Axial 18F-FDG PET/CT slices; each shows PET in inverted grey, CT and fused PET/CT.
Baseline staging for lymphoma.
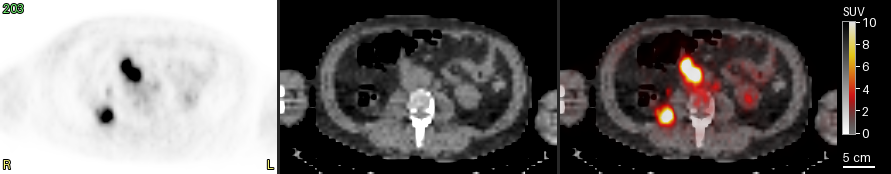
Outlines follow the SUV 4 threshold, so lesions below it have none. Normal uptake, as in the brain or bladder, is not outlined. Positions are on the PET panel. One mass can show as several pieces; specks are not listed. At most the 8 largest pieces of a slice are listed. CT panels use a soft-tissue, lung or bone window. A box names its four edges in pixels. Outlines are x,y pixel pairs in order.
Slice 203, abdomen:
- On the right, box left=96, top=106, right=113, bottom=126, SUVmax 16.8
- Near the midline, outline [124,58,120,62,123,77,140,86,144,73,132,58], SUVmax 21.2
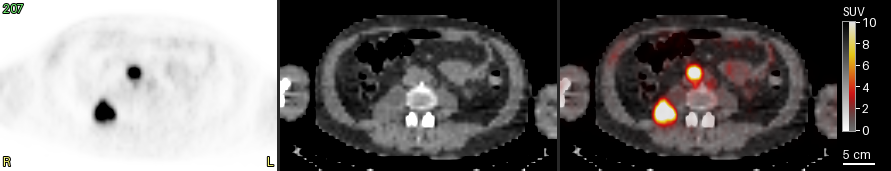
Slice 207, abdomen:
- On the right, outline [100,98,91,118,97,124,112,124,116,119,116,110], SUVmax 17.3
- Near the midline, box left=127, top=65, right=144, bottom=85, SUVmax 20.3
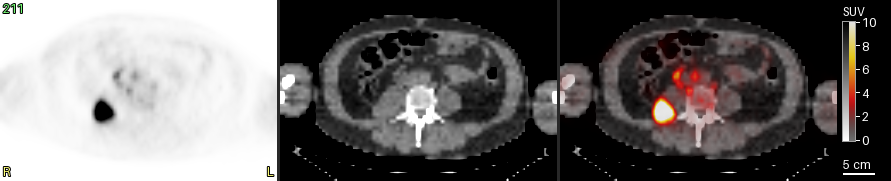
Slice 211, abdomen: tumour on the right, outline [97,99,92,118,97,123,108,123,116,114,105,99], SUVmax 17.9.
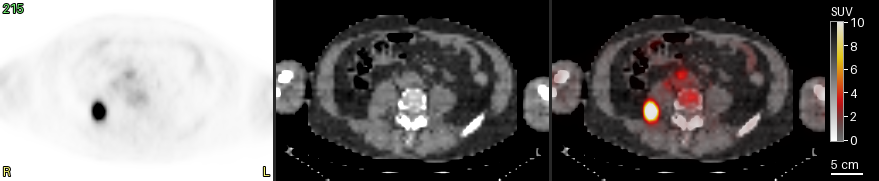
Slice 215, abdomen: tumour on the right, box left=92, top=99, right=106, bottom=123, SUVmax 17.3.
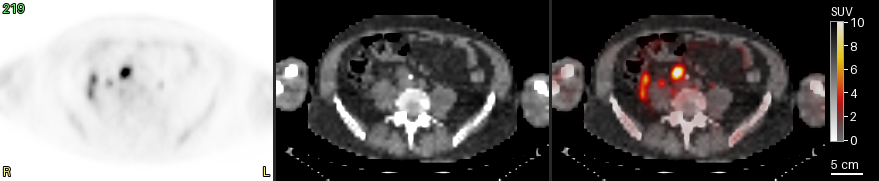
Slice 219, pelvis:
- On the right, box left=89, top=75, right=96, bottom=99, SUVmax 7.0
- On the right, box left=119, top=65, right=133, bottom=79, SUVmax 17.1
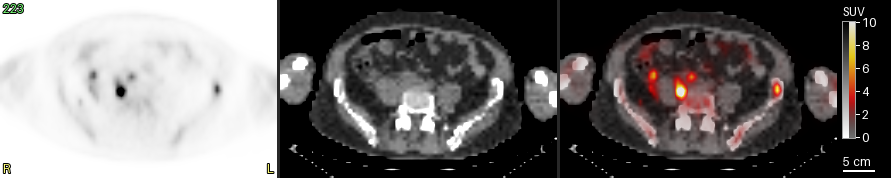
Slice 223, pelvis:
- On the right, box left=89, top=72, right=96, bottom=79, SUVmax 6.6
- On the right, box left=116, top=79, right=127, bottom=99, SUVmax 20.9
- On the left, box left=215, top=86, right=219, bottom=96, SUVmax 8.2
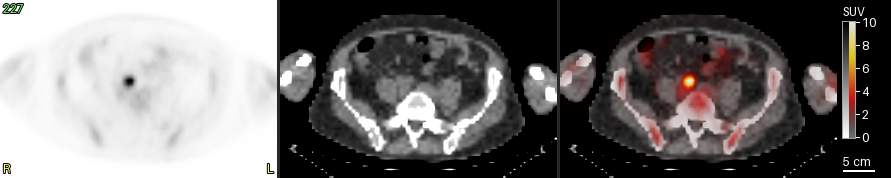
Slice 227, pelvis: tumour on the right, box left=123, top=75, right=133, bottom=89, SUVmax 11.0.
On these slices: tumour from the abdomen to the pelvis, on both sides, SUVmax 21.2.
Histology: diffuse large B-cell lymphoma.